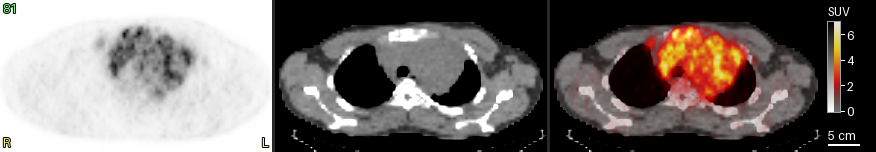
Axial 18F-FDG PET/CT slices; each shows PET in inverted grey, CT and fused PET/CT.
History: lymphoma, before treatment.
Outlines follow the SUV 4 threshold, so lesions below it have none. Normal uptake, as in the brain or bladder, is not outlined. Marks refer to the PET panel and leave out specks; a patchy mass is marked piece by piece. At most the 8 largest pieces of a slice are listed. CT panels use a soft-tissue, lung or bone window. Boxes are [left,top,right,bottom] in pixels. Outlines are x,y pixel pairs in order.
Slice 81, chest:
- Mainly on the right, crossing the midline, outline [128,29,123,33,124,38,129,39,126,48,125,50,122,44,118,44,115,50,111,51,114,54,111,56,111,72,116,76,117,69,137,52,135,39,140,41,143,35,143,30,138,29,136,35,130,38], SUVmax 7.3
- In the mediastinum, near the midline, box [140,62,143,70], SUVmax 5.1
- In the mediastinum, on the left, box [143,47,155,58], SUVmax 5.2
- In the mediastinum, on the left, outline [160,37,155,42,164,55,164,75,166,78,163,81,177,79,179,86,180,86,181,76,178,69,174,73,170,69,173,63,170,51,174,42,173,41,166,46,164,42,168,39,167,38,163,41], SUVmax 7.1
- On the left, box [181,50,190,64], SUVmax 6.3
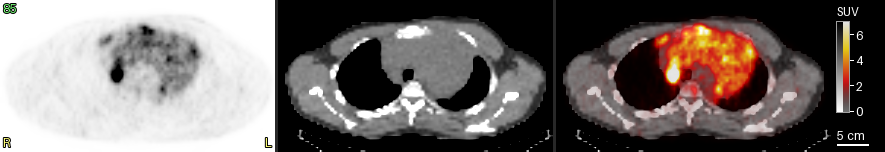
Slice 85, chest:
- On the right, box [102,35,111,44], SUVmax 4.9
- In the mediastinum, on the right, box [111,56,123,82], SUVmax 13.1
- On the right, box [123,32,135,50], SUVmax 5.0
- In the mediastinum, near the midline, box [129,56,135,64], SUVmax 4.6
- On the left, outline [142,26,140,28,140,40,138,41,141,49,145,47,151,53,152,50,150,50,149,49,151,47,162,47,164,49,164,52,167,54,167,59,164,64,167,67,170,66,171,62,173,64,184,64,183,61,180,61,178,59,178,56,172,56,167,52,168,50,171,50,173,48,174,44,178,46,179,46,176,43,175,38,174,37,172,44,166,44,163,41,154,41,152,39,152,37,155,34,155,30,151,29,148,26], SUVmax 8.2
- In the mediastinum, on the left, box [161,82,167,94], SUVmax 6.9
- In the mediastinum, on the left, box [170,76,173,82], SUVmax 4.6
- On the left, outline [191,44,190,51,185,56,188,61,199,58,196,47], SUVmax 7.1
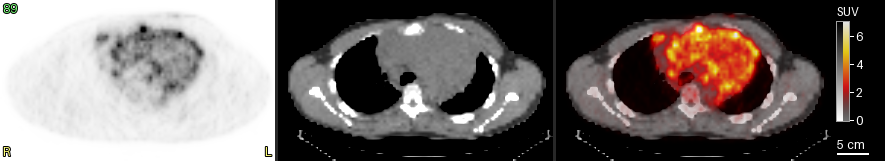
Slice 89, chest:
- In the mediastinum, on the right, outline [118,41,117,49,111,51,114,61,121,61,117,51,127,49,122,41], SUVmax 6.8
- Near the midline, outline [142,26,139,32,135,33,135,44,139,41,151,41,155,37,154,32,147,35,149,30], SUVmax 7.8
- In the mediastinum, near the midline, box [135,53,143,61], SUVmax 4.9
- In the mediastinum, on the left, box [152,62,164,76], SUVmax 5.9
- On the left, outline [165,32,164,38,169,35,170,38,174,38,176,41,181,41,183,38,187,40,188,40,184,37,183,32,174,32,171,35,169,32], SUVmax 7.7
- In the mediastinum, on the left, box [164,82,178,91], SUVmax 5.9
- On the left, box [190,41,202,58], SUVmax 5.9
- On the left, box [190,61,199,73], SUVmax 4.8
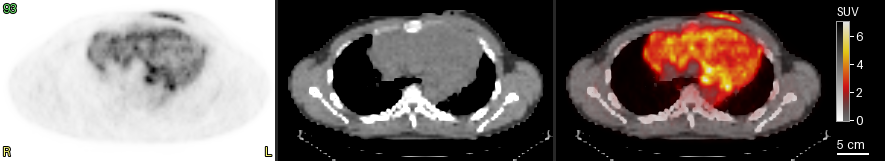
Slice 93, chest:
- On the right, box [111,38,117,44], SUVmax 5.1
- On the right, box [114,47,120,61], SUVmax 4.7
- In the mediastinum, on the right, box [123,56,131,64], SUVmax 4.7
- Mainly on the left, crossing the midline, outline [166,29,157,35,154,32,145,35,142,32,138,35,134,32,126,36,126,40,131,41,134,38,140,41,142,38,150,38,150,56,155,52,155,43,160,38,166,35,170,37], SUVmax 5.6
- In the mediastinum, near the midline, box [132,44,140,55], SUVmax 6.1
- On the left, outline [147,62,149,75,146,81,150,85,155,84,155,78,160,73,167,81,164,87,171,91,176,89,176,78,172,70,168,70,163,64,156,67], SUVmax 7.1
- On the left, box [158,15,172,18], SUVmax 6.0
- On the left, box [170,29,181,38], SUVmax 4.8
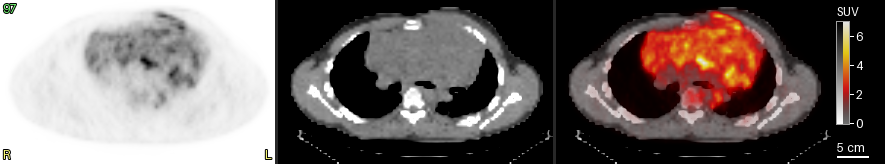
Slice 97, chest:
- In the mediastinum, on the right, box [120,56,129,64], SUVmax 4.6
- Near the midline, box [129,41,135,50], SUVmax 5.5
- In the mediastinum, on the left, outline [141,56,140,63,146,66,147,70,158,67,157,61], SUVmax 7.3
- On the left, box [152,29,170,38], SUVmax 4.6
- On the left, box [158,15,167,18], SUVmax 5.2
- On the left, box [167,47,175,53], SUVmax 5.0
- On the left, box [170,67,178,85], SUVmax 6.4
- On the left, box [193,53,199,67], SUVmax 4.8
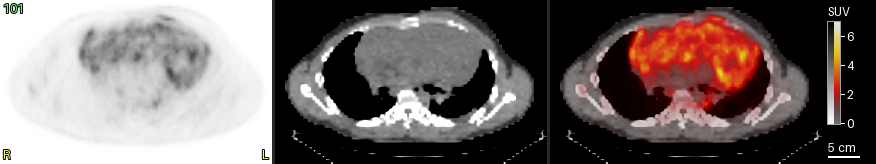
Slice 101, chest:
- On the right, box [82,50,85,58], SUVmax 4.4
- In the mediastinum, near the midline, box [135,53,140,61], SUVmax 4.9
- On the left, box [158,23,164,29], SUVmax 4.5
- On the left, box [167,67,178,82], SUVmax 5.4
- On the left, box [190,50,196,61], SUVmax 5.1
These slices show tumour at the level of the chest, mostly in the mediastinum, on both sides; the highest SUV on them is 13.1.
Histology: Hodgkin lymphoma.